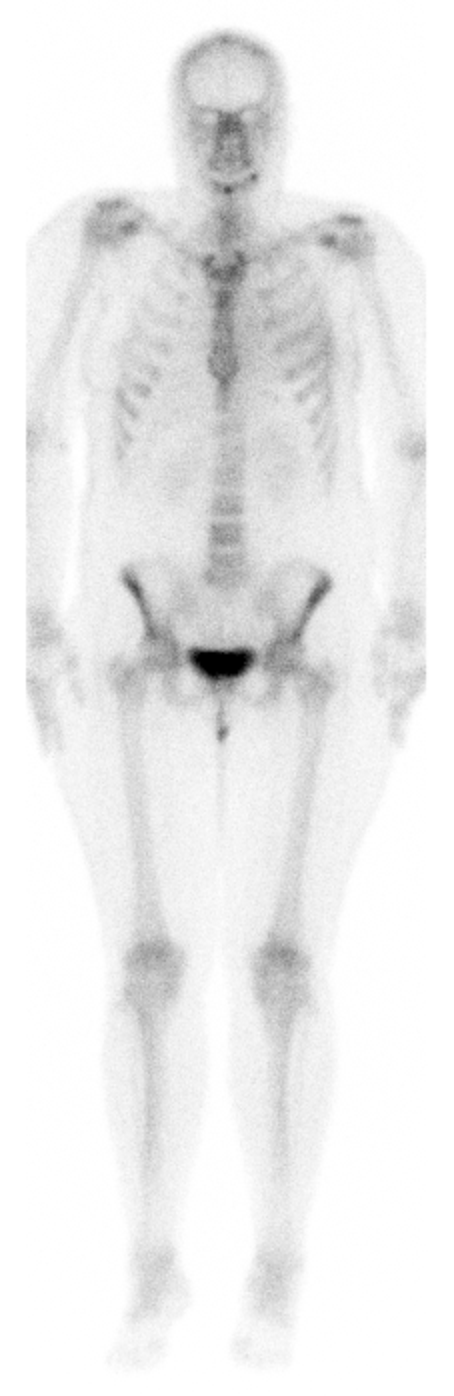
Anterior.
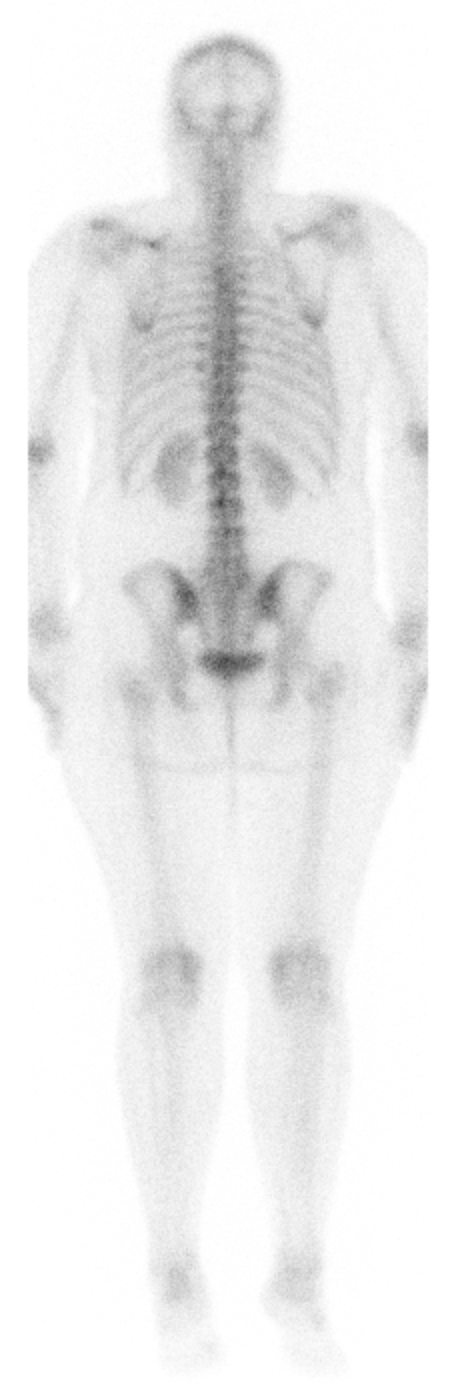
Posterior.
Whole-body Tc-99m MDP bone scan.
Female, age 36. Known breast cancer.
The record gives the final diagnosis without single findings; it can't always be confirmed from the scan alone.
{"views": ["anterior", "posterior"], "diagnosis": "no bone metastases"}